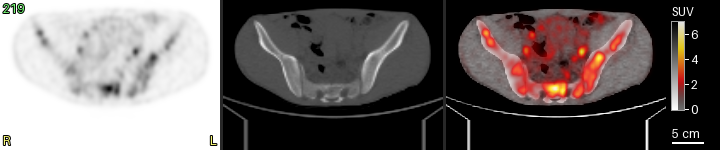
FDG PET/CT cross-sections from the top down: PET, CT and both together.
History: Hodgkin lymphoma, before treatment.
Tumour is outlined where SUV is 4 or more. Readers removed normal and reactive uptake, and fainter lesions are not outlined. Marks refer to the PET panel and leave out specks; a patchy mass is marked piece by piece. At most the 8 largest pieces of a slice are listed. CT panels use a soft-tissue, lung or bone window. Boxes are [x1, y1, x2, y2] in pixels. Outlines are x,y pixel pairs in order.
Slice 219, pelvis: tumour in bone, near the midline, box [102, 85, 119, 94], SUVmax 6.8; on the left, box [133, 49, 138, 54], SUVmax 5.7; in bone, on the left, box [150, 55, 157, 63], SUVmax 5.4.
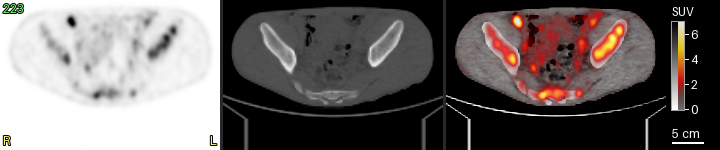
Slice 223, pelvis: tumour on the right, box [68, 17, 75, 27], SUVmax 8.4; in bone, on the right, box [94, 93, 101, 98], SUVmax 5.8; in bone, on the left, outline [166,34,164,36,164,40,149,53,151,57,156,57,161,50,165,50,167,48,171,42,171,37], SUVmax 6.4; in bone, on the left, box [171, 27, 176, 34], SUVmax 6.2.
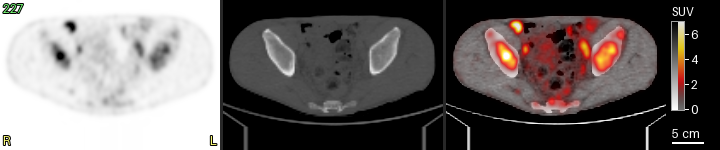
Slice 227, pelvis: tumour in bone, on the right, outline [55,45,56,59,68,66,67,55], SUVmax 8.7; on the right, box [65, 22, 75, 32], SUVmax 7.9; on the left, box [136, 43, 142, 55], SUVmax 4.9; in bone, on the left, box [152, 55, 162, 65], SUVmax 4.9; in bone, on the left, box [162, 46, 169, 54], SUVmax 5.2.
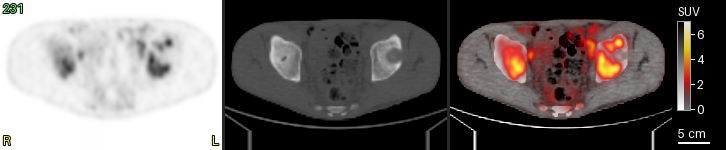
Slice 231, pelvis: tumour in bone, on the right, box [61, 60, 73, 74], SUVmax 5.4; in bone, on the left, outline [150,55,149,70,152,74,162,75,169,70,167,64,163,67,159,64,157,65,155,63,154,55], SUVmax 5.6; in bone, on the left, box [166, 39, 171, 46], SUVmax 5.4.
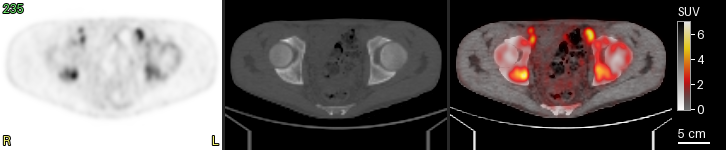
Slice 235, pelvis: tumour in bone, on the right, box [67, 70, 77, 79], SUVmax 6.2; on the left, box [137, 29, 143, 39], SUVmax 5.8; in bone, on the left, box [147, 67, 152, 74], SUVmax 4.4.
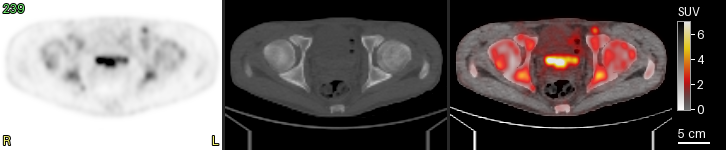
Slice 239, pelvis: tumour in bone, on the left, box [147, 72, 152, 79], SUVmax 4.7.
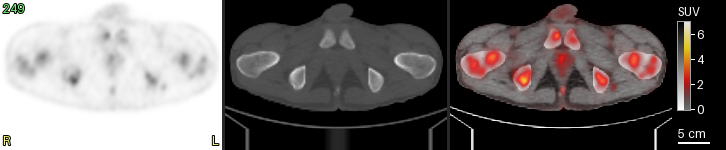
Slice 249, pelvis: tumour in bone, on the right, box [72, 79, 77, 82], SUVmax 4.6.
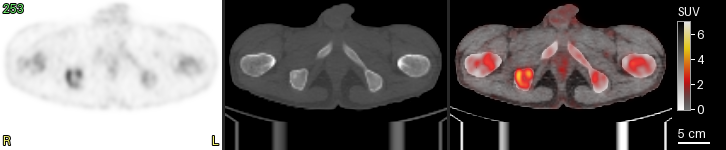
Slice 253, pelvis: tumour in bone, on the right, box [67, 72, 70, 80], SUVmax 4.7.
These slices show tumour at the level of the pelvis, mostly in bone, on both sides; the highest SUV on them is 8.7.